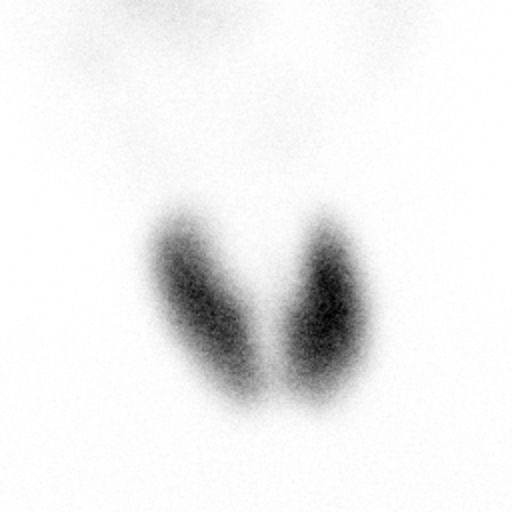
Tc-99m pertechnetate thyroid scan.
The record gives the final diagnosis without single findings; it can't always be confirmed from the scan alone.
Views: anterior
Diagnosis: diffuse goiter